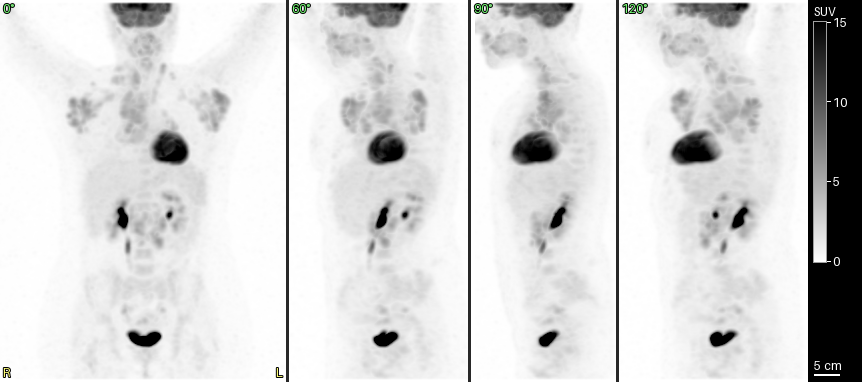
18F-FDG PET projections (MIP), front view first, scale to SUV 15.
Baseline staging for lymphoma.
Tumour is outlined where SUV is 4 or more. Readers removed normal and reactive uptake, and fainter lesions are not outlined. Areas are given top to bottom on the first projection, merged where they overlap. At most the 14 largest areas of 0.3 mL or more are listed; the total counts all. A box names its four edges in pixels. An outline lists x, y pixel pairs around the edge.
1. Box left=162, top=65, right=166, bottom=73: from the neck to the thoracic inlet, on the left, 0.5 mL, SUVmax 5.5.
2. Box left=134, top=73, right=140, bottom=83: at the level of the lower neck and thoracic inlet, near the midline, 2.3 mL, SUVmax 5.2.
3. Box left=212, top=91, right=228, bottom=113: in the axilla, on the left, 14 mL, SUVmax 7.4.
4. Box left=124, top=93, right=132, bottom=103: from the thoracic inlet to the chest, on the right, 1.7 mL, SUVmax 4.5.
5. Outline [70, 99, 72, 112, 68, 113, 68, 117, 76, 115, 76, 108, 77, 107, 84, 116, 81, 124, 82, 124, 89, 117, 95, 117, 90, 108, 90, 101, 80, 99, 80, 104, 79, 104, 76, 99]: in the axilla, on the right, 17 mL, SUVmax 6.7.
6. Outline [124, 105, 120, 115, 130, 120, 126, 127, 126, 133, 132, 133, 132, 128, 135, 123, 140, 125, 142, 123, 142, 115, 140, 113, 146, 105, 134, 105, 136, 108, 135, 109, 129, 109, 128, 105]: in the mediastinum, on the right, 24 mL, SUVmax 5.5.
7. Box left=210, top=111, right=218, bottom=131: in the axilla, on the left, 3.3 mL, SUVmax 6.3.
8. Box left=70, top=117, right=80, bottom=127: in the axilla, on the right, 2.4 mL, SUVmax 6.2.
9. Box left=170, top=125, right=176, bottom=133: at the level of the chest, on the left, 0.9 mL, SUVmax 4.8.
10. Box left=160, top=217, right=166, bottom=229: at the level of the abdomen, on the left, 3.0 mL, SUVmax 5.9.
11. Box left=134, top=221, right=144, bottom=235: at the level of the abdomen, on the right, 4.1 mL, SUVmax 5.7.
12. Outline [150, 233, 154, 243, 158, 247, 162, 247, 162, 239, 158, 236, 158, 233, 154, 235]: at the level of the abdomen, on the left, 4.0 mL, SUVmax 6.4.
Total metabolic tumour volume (TMTV) 77 mL; SUVmax 7.4. Tumour above and below the diaphragm.
Tissue diagnosis: Hodgkin lymphoma.